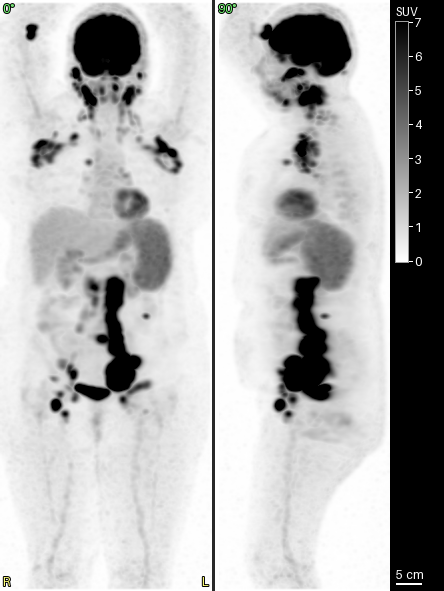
FDG PET, maximum-intensity projections from the front and turned by the angles shown, black at SUV 7.
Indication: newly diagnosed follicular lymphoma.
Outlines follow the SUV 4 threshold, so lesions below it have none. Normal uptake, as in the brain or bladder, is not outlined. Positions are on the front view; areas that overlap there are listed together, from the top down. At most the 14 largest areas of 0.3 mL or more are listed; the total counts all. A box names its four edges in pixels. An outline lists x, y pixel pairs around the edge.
1. Outline [72, 67, 70, 77, 77, 79, 78, 82, 72, 84, 78, 92, 78, 95, 84, 98, 84, 105, 90, 110, 88, 117, 92, 119, 94, 113, 92, 111, 98, 105, 98, 99, 88, 85, 82, 84, 80, 69]: from the skull base to the neck, on the right, 45 mL, SUVmax 13.6.
2. Box left=102, top=67, right=118, bottom=77: from the skull base to the neck, near the midline, 4.8 mL, SUVmax 10.4.
3. Outline [130, 85, 126, 87, 122, 95, 122, 103, 127, 107, 140, 93, 140, 89]: at the level of the neck, on the left, 21 mL, SUVmax 10.0.
4. Box left=70, top=133, right=78, bottom=141: at the level of the lower neck and thoracic inlet, on the right, 1.7 mL, SUVmax 7.4.
5. Outline [156, 136, 156, 145, 157, 146, 154, 149, 154, 153, 162, 155, 164, 153, 171, 157, 176, 166, 169, 171, 178, 173, 182, 163, 178, 160, 178, 151, 169, 147, 166, 141]: in the axilla, on the left, 24 mL, SUVmax 11.8.
6. Outline [40, 139, 34, 145, 36, 154, 32, 155, 32, 163, 34, 167, 42, 165, 40, 162, 41, 159, 45, 159, 48, 163, 52, 163, 52, 158, 56, 155, 56, 152, 62, 149, 60, 143, 57, 145, 52, 141]: in the axilla, on the right, 31 mL, SUVmax 8.9.
7. Outline [150, 237, 149, 241, 142, 241, 140, 243, 144, 252, 140, 257, 144, 260, 144, 269, 148, 272, 145, 275, 136, 273, 136, 279, 143, 277, 146, 280, 142, 283, 144, 287, 148, 287, 148, 284, 152, 281, 152, 276, 156, 273, 158, 276, 154, 281, 162, 283, 168, 271, 168, 247, 165, 247, 162, 243, 156, 243, 155, 249, 147, 249, 147, 247, 150, 247, 156, 241, 154, 237]: in the spleen, 50 mL, SUVmax 4.7.
8. Outline [114, 275, 106, 279, 106, 284, 104, 285, 106, 334, 96, 335, 96, 341, 100, 345, 107, 345, 108, 353, 114, 358, 104, 369, 106, 387, 116, 393, 127, 391, 128, 395, 132, 395, 139, 389, 150, 387, 150, 383, 147, 381, 134, 387, 132, 386, 136, 379, 136, 370, 142, 365, 142, 359, 138, 355, 131, 355, 124, 344, 122, 323, 118, 320, 118, 310, 124, 305, 126, 283, 124, 279]: from the abdomen to the pelvis, on the left, 458 mL, SUVmax 16.8.
9. Box left=88, top=279, right=100, bottom=293: at the level of the abdomen, on the right, 10 mL, SUVmax 8.1.
10. Box left=92, top=295, right=98, bottom=305: at the level of the abdomen, near the midline, 2.7 mL, SUVmax 5.3.
11. Outline [68, 365, 66, 371, 73, 381, 78, 377, 78, 371, 72, 368, 72, 365]: at the level of the pelvis, on the right, 11 mL, SUVmax 8.7.
12. Box left=120, top=395, right=126, bottom=403: in the groin or lower iliac region, on the left, 2.1 mL, SUVmax 7.3.
13. Box left=50, top=399, right=62, bottom=411: in the groin or lower iliac region, on the right, 8.0 mL, SUVmax 13.1.
14. Box left=62, top=411, right=68, bottom=417: in the groin or lower iliac region, on the right, 1.6 mL, SUVmax 7.8.
TMTV 675 mL, highest SUV 16.8. Disease on both sides of the diaphragm.